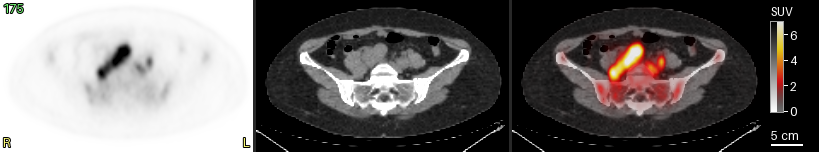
FDG PET/CT cross-sections from the top down: PET, CT and both together.
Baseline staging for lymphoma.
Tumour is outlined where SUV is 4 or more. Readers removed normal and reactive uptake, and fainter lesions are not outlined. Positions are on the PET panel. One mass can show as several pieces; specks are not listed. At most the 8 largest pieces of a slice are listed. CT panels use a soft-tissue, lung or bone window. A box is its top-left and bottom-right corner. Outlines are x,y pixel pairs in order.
Slice 175, pelvis: tumour on the right, outline [124,44,116,50,113,57,106,62,103,67,97,71,100,79,105,79,114,68,118,68,130,56,130,52,132,51,128,44], SUVmax 8.1.
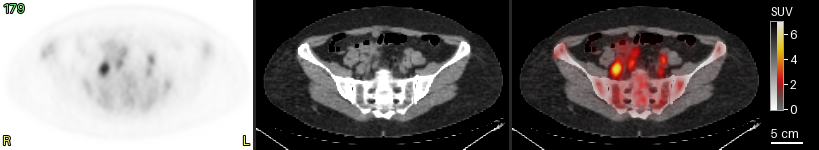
Slice 179, pelvis: tumour on the right, box (101, 63), (109, 75), SUVmax 5.8.
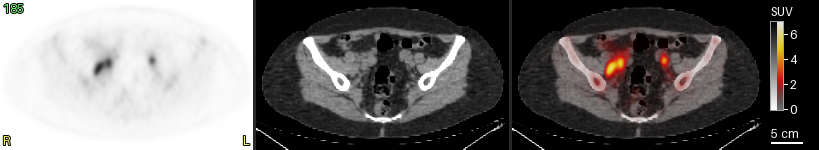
Slice 185, pelvis: tumour on the right, outline [106,60,103,63,97,64,96,73,99,73,106,66,111,66,111,60], SUVmax 5.9.
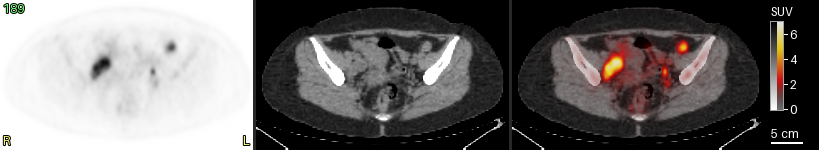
Slice 189, pelvis: tumour on the right, outline [104,57,92,67,94,71,94,78,109,67,109,58], SUVmax 6.7; on the left, box (169, 45), (174, 50), SUVmax 4.9.
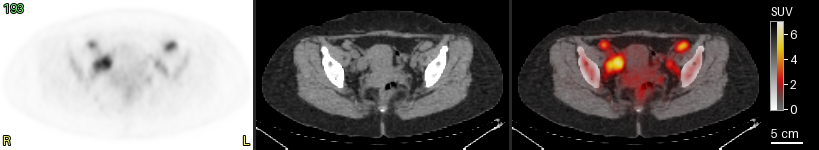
Slice 193, pelvis: tumour on the right, box (96, 57), (111, 69), SUVmax 6.1; on the left, box (168, 43), (174, 50), SUVmax 4.6.
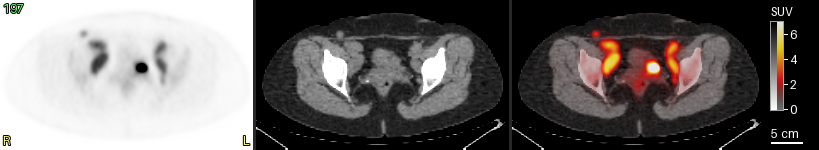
Slice 197, pelvis: tumour on the right, outline [101,53,92,62,92,71,94,73,104,65,106,59,108,58,106,53], SUVmax 5.7; in the groin or lower iliac region, on the right, box (94, 43), (103, 50), SUVmax 5.0; on the left, box (157, 60), (166, 72), SUVmax 4.9.
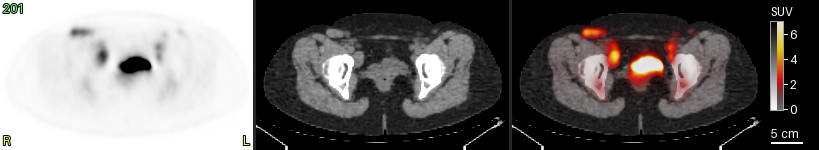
Slice 201, pelvis: tumour in the groin or lower iliac region, on the right, box (72, 31), (79, 34), SUVmax 4.6; on the right, box (99, 51), (106, 62), SUVmax 5.7.
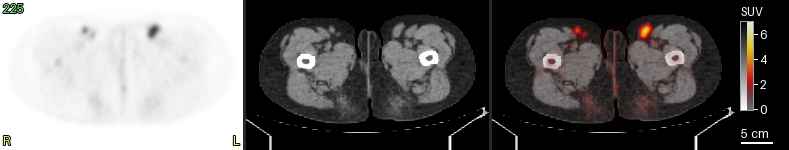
Slice 225, thighs: tumour in the groin or lower iliac region, on the left, box (151, 27), (157, 36), SUVmax 5.3.
These slices show tumour from the pelvis to the thighs, on both sides; the highest SUV on them is 8.1.
Tissue diagnosis: follicular lymphoma.